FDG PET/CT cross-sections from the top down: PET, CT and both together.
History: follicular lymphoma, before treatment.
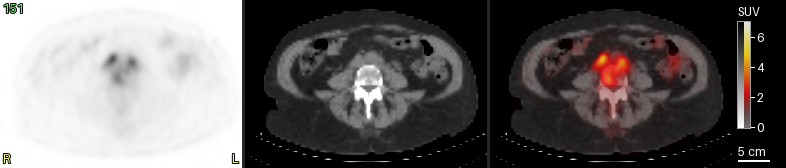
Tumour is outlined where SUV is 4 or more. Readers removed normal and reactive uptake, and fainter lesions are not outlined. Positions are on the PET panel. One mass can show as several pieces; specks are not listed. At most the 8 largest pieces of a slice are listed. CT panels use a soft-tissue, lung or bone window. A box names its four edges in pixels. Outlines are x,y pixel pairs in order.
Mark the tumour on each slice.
Slice 151, abdomen: tumour on the right, box left=110, top=55, right=115, bottom=63, SUVmax 4.8.
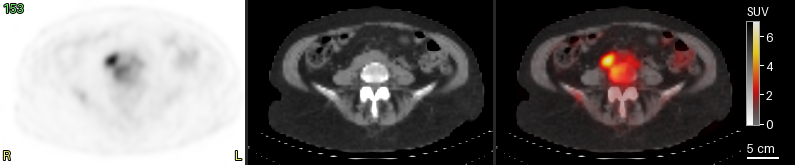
Slice 153, abdomen: tumour on the right, box left=107, top=55, right=118, bottom=65, SUVmax 6.5.
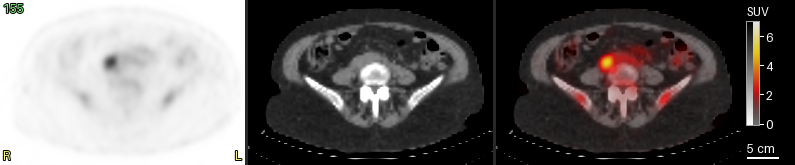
Slice 155, pelvis: tumour on the right, box left=107, top=57, right=115, bottom=68, SUVmax 5.2.
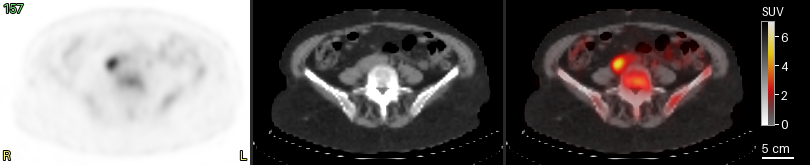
Slice 157, pelvis: tumour on the right, box left=107, top=60, right=118, bottom=70, SUVmax 5.7.
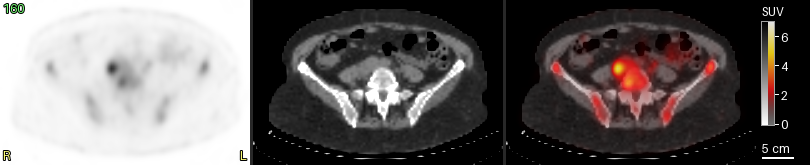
Slice 160, pelvis: tumour on the right, box left=108, top=65, right=118, bottom=73, SUVmax 5.7.
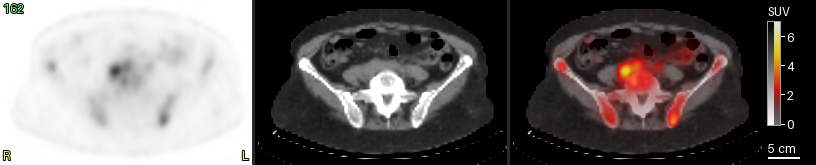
Slice 162, pelvis: tumour on the right, box left=112, top=67, right=120, bottom=75, SUVmax 5.4.
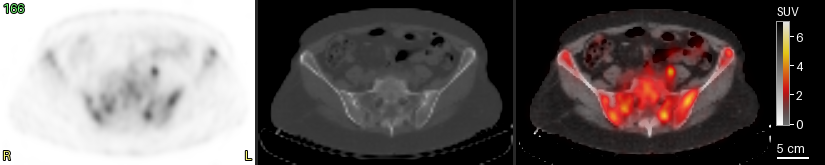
Slice 166, pelvis: tumour in bone, on the left, box left=145, top=112, right=150, bottom=118, SUVmax 4.5; in bone, on the left, box left=170, top=97, right=175, bottom=105, SUVmax 4.5.
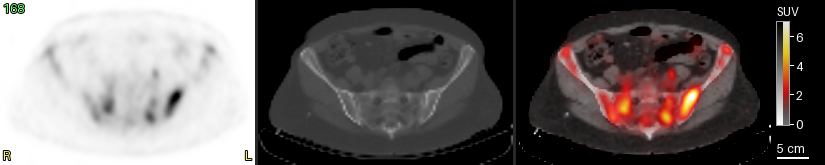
Slice 168, pelvis: tumour on the right, box left=105, top=102, right=113, bottom=113, SUVmax 4.9; on the left, box left=147, top=112, right=153, bottom=120, SUVmax 4.8; in bone, on the left, outline [176,89,166,101,169,114,169,115,183,94], SUVmax 8.3.
On these slices: tumour from the abdomen to the pelvis, partly in bone, on both sides, SUVmax 8.3.